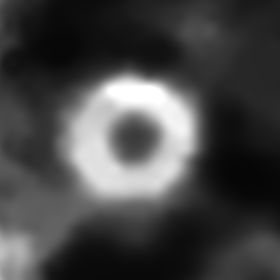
Myocardial perfusion SPECT with Tc-99m sestamibi.
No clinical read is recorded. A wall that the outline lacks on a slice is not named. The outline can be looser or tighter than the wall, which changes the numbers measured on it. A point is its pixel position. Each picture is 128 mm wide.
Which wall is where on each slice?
Apical short-axis slice.
Anterior wall at (x: 132, y: 93), lateral wall at (x: 180, y: 139), inferior wall at (x: 132, y: 185) and septum at (x: 86, y: 140).
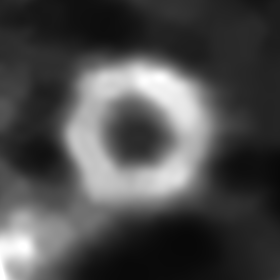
Mid-ventricular short-axis slice.
Anterior wall at (x: 140, y: 78), lateral wall at (x: 193, y: 133), inferior wall at (x: 140, y: 185) and septum at (x: 83, y: 133).
Mean counts as a share of the ventricle's peak: anterior wall 74%, lateral wall 64%, inferior wall 64% and septum 64%.
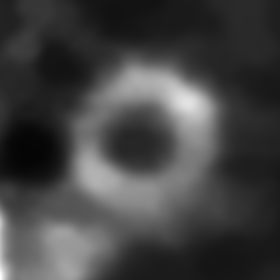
Basal short-axis slice.
Anterior wall at (x: 146, y: 82), lateral wall at (x: 197, y: 137), inferior wall at (x: 146, y: 197) and septum at (x: 87, y: 138).
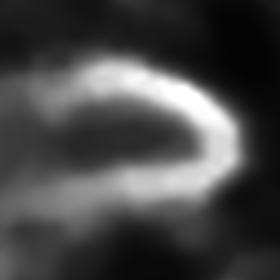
Vertical long axis.
Anterior wall at (x: 136, y: 79), apex at (x: 221, y: 142) and inferior wall at (x: 137, y: 187).
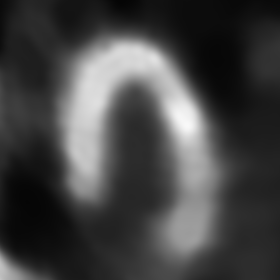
Horizontal long axis.
Apex at (x: 131, y: 57), lateral wall at (x: 192, y: 146) and septum at (x: 82, y: 146).